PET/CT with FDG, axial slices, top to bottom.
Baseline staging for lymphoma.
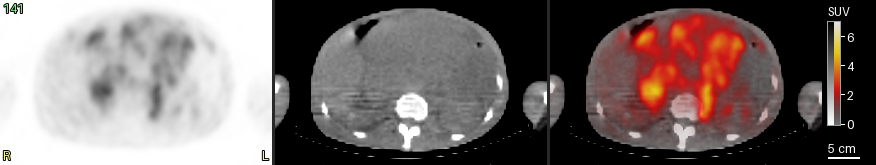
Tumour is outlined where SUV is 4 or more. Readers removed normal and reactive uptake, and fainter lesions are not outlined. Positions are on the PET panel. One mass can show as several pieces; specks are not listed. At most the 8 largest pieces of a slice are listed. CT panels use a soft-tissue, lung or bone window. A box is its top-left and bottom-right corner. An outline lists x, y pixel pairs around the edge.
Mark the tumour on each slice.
Slice 141, abdomen: tumour on the right, box (95, 85), (110, 98), SUVmax 5.0; on the left, box (155, 85), (160, 107), SUVmax 4.6.
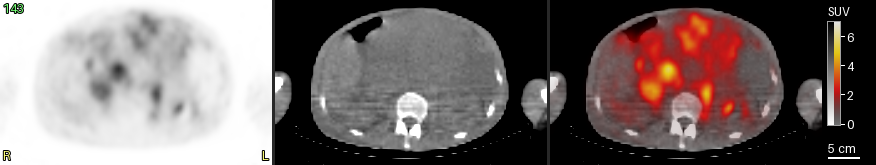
Slice 143, abdomen: tumour on the right, box (97, 85), (107, 95), SUVmax 4.3; on the right, box (112, 65), (125, 80), SUVmax 5.7; on the left, box (152, 87), (160, 100), SUVmax 4.9.
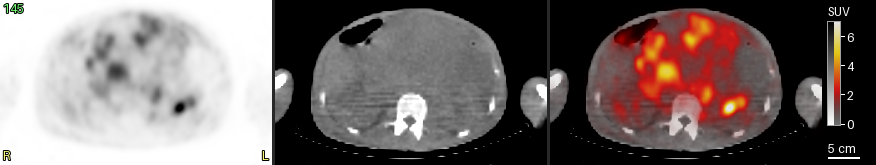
Slice 145, abdomen: tumour on the right, box (97, 50), (105, 58), SUVmax 4.5; on the right, box (107, 38), (112, 47), SUVmax 4.4; on the right, box (107, 65), (125, 80), SUVmax 5.5; near the midline, box (135, 35), (147, 45), SUVmax 5.1; on the left, box (155, 90), (160, 98), SUVmax 4.4.
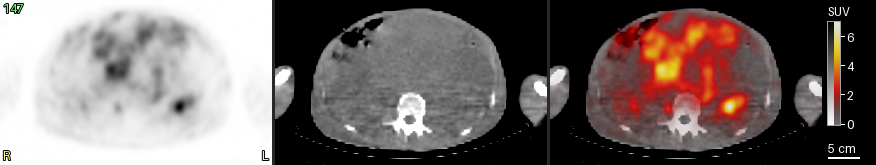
Slice 147, abdomen: tumour on the right, outline [111, 39, 106, 47, 101, 47, 97, 51, 97, 57, 107, 57, 107, 49, 112, 45], SUVmax 4.6; on the right, outline [126, 57, 119, 62, 111, 62, 105, 68, 108, 80, 122, 80, 127, 77, 130, 58], SUVmax 6.1; on the left, outline [140, 30, 140, 36, 137, 38, 143, 43, 152, 34, 149, 30], SUVmax 4.7.
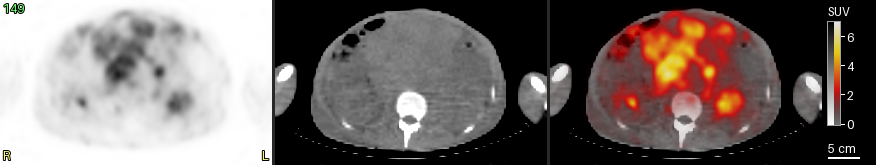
Slice 149, abdomen: tumour on the right, box (97, 47), (107, 58), SUVmax 4.5; mainly on the right, crossing the midline, outline [134, 40, 125, 45, 125, 48, 107, 66, 107, 74, 114, 83, 124, 80, 127, 77, 127, 72, 135, 67, 133, 53, 145, 54, 142, 45], SUVmax 6.3; on the left, box (135, 25), (152, 37), SUVmax 4.7; on the left, box (155, 67), (165, 78), SUVmax 5.8.
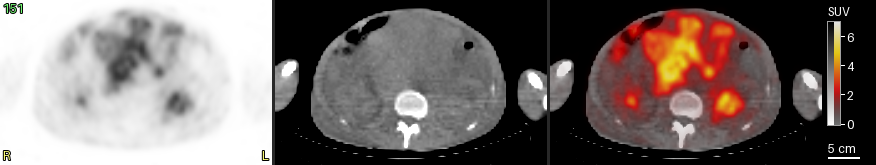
Slice 151, abdomen: tumour mainly on the right, crossing the midline, outline [136, 33, 122, 41, 120, 51, 110, 63, 110, 77, 115, 85, 124, 83, 130, 77, 130, 71, 137, 67, 136, 53, 143, 60, 150, 57, 145, 43, 137, 38], SUVmax 5.6; near the midline, box (132, 20), (137, 27), SUVmax 4.1; on the left, box (142, 22), (150, 28), SUVmax 4.5; on the left, box (157, 68), (162, 75), SUVmax 4.6.
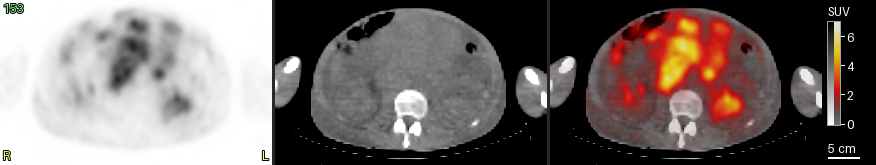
Slice 153, abdomen: tumour mainly on the right, crossing the midline, outline [126, 37, 122, 41, 122, 52, 128, 53, 120, 55, 120, 58, 112, 66, 112, 87, 115, 90, 130, 79, 132, 72, 141, 60, 147, 60, 145, 41, 136, 37], SUVmax 6.1; near the midline, box (130, 20), (145, 33), SUVmax 5.3; on the left, box (155, 70), (165, 78), SUVmax 5.3.
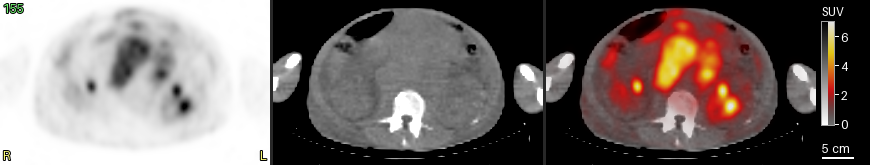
Slice 155, abdomen: tumour near the midline, outline [131, 37, 125, 41, 124, 47, 120, 48, 115, 68, 112, 71, 112, 84, 119, 87, 128, 81, 135, 67, 150, 54, 150, 46, 146, 42, 139, 37], SUVmax 6.1; on the left, box (155, 67), (168, 80), SUVmax 5.9.
On these slices: tumour at the level of the abdomen, on both sides, SUVmax 6.3.
Tissue diagnosis: Hodgkin lymphoma.